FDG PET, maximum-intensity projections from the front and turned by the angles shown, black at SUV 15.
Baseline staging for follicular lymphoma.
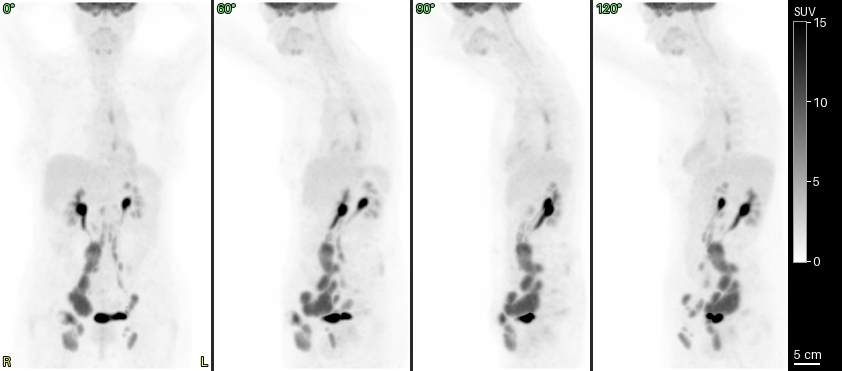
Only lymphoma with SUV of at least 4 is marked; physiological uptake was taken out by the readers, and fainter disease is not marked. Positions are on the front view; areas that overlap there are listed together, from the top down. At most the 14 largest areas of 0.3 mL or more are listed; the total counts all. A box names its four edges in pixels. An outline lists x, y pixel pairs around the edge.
1. Outline [103, 234, 100, 235, 99, 241, 90, 241, 90, 244, 86, 248, 84, 255, 86, 257, 86, 264, 84, 265, 84, 272, 80, 276, 78, 285, 68, 294, 68, 301, 78, 316, 88, 317, 92, 313, 92, 305, 86, 296, 86, 291, 90, 288, 90, 277, 88, 276, 92, 272, 98, 271, 98, 260, 100, 259, 104, 246]: from the abdomen to the pelvis, on the right, 143 mL, SUVmax 10.5.
2. Box left=131, top=294, right=139, bottom=305: at the level of the pelvis, on the left, 2.5 mL, SUVmax 8.2.
3. Outline [64, 311, 64, 320, 61, 322, 64, 325, 75, 326, 78, 334, 82, 335, 84, 327, 78, 324, 74, 315]: in the groin or lower iliac region, on the right, 8.9 mL, SUVmax 10.8.
4. Box left=62, top=332, right=78, bottom=351: in the groin or lower iliac region, on the right, 9.6 mL, SUVmax 7.3.
5. Box left=129, top=334, right=137, bottom=348: in the groin or lower iliac region, on the left, 2.6 mL, SUVmax 7.0.
Total metabolic tumour volume (TMTV) 168 mL; SUVmax 10.8.